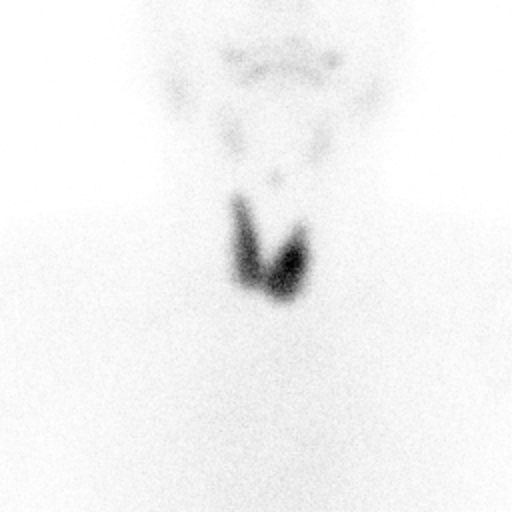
Anterior projection.
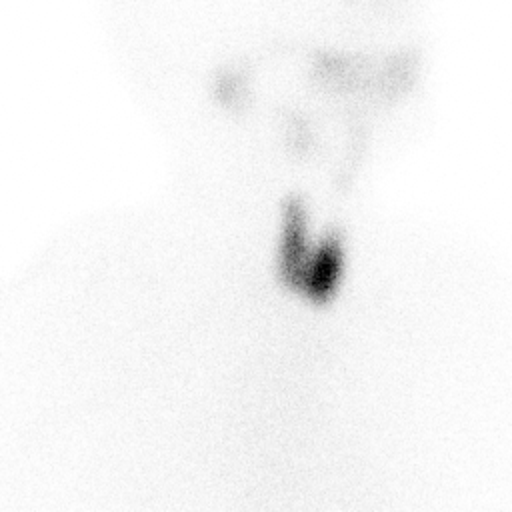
Right anterior oblique (RAO) projection.
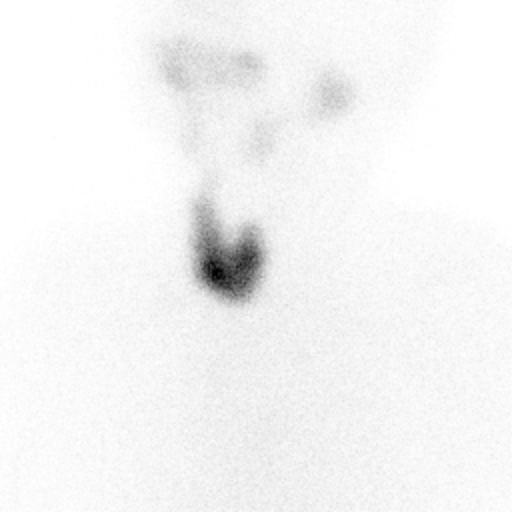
Left anterior oblique (LAO) projection.
Planar thyroid scintigraphy, 99mTc-pertechnetate.
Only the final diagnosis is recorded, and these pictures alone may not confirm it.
Diagnosis: nodular goiter